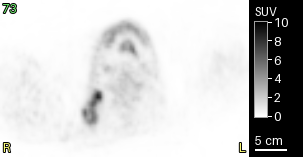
Axial 18F-FDG PET slices in inverted grey.
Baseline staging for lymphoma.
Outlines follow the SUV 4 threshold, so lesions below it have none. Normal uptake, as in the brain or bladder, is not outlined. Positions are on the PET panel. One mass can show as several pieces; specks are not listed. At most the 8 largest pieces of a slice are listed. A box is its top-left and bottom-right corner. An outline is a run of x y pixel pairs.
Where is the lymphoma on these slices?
Slice 73, neck: tumour on the right, outline 95 91 89 102 89 110 84 109 84 116 91 115 89 124 94 124 97 120 94 108 102 100 102 92, SUVmax 8.6.
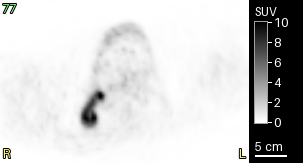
Slice 77, neck: tumour on the right, outline 97 89 81 110 81 124 87 127 94 127 97 124 97 113 94 108 98 102 104 101 104 92, SUVmax 11.3.
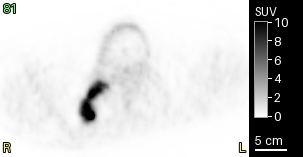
Slice 81, neck: tumour on the right, outline 95 81 89 87 86 98 79 107 81 118 87 124 97 118 94 104 91 102 104 93 105 89 109 88 109 84 104 81, SUVmax 19.4.
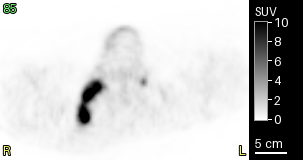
Slice 85, neck: tumour on the right, outline 92 79 81 92 81 103 76 113 76 121 79 124 91 122 89 106 98 94 108 88 101 79, SUVmax 20.4; on the left, box (142, 79), (145, 84), SUVmax 5.9.
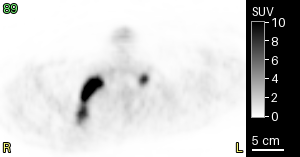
Slice 89, lower neck and thoracic inlet: tumour on the right, outline 89 76 81 87 81 105 76 112 79 124 89 116 86 106 89 100 104 88 104 79 101 76, SUVmax 14.6; on the left, box (139, 73), (149, 86), SUVmax 8.7.
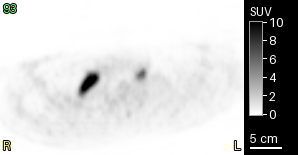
Slice 93, lower neck and thoracic inlet: tumour on the right, outline 90 70 78 87 80 98 100 81 100 74, SUVmax 13.2; on the left, box (137, 69), (145, 79), SUVmax 6.4.
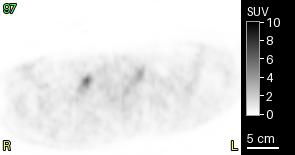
Slice 97, lower neck and thoracic inlet: tumour on the right, box (84, 76), (89, 86), SUVmax 6.0.
These slices show tumour from the neck to the thoracic inlet, on both sides; the highest SUV on them is 20.4.
Tissue diagnosis: Hodgkin lymphoma.